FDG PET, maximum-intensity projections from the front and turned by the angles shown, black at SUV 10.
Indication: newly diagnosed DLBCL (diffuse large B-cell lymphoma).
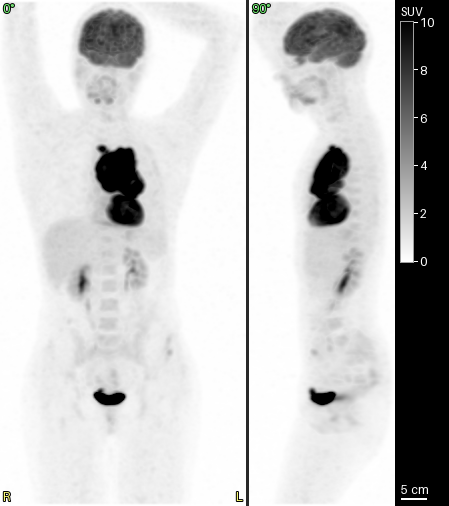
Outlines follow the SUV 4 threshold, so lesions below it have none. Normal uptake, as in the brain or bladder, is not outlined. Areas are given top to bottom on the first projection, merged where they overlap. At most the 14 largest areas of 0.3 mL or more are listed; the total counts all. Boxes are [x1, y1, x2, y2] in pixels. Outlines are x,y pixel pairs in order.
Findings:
At the level of the chest, mainly on the left, crossing the midline: 320 mL, SUVmax 16.4, outline [100,144,96,150,102,155,98,158,94,166,94,172,96,173,96,180,100,188,106,194,111,194,112,196,140,196,144,192,146,184,144,183,144,178,136,169,138,160,136,159,134,148,123,148,121,146,115,150,109,150,104,144].
Impression: TMTV 319 mL, highest SUV 16.4. Readers' values ranged from 272 mL to 321 mL. Uptake in the heart muscle next to the tumour had to be edited out by hand. The outlined tumour is all above the diaphragm.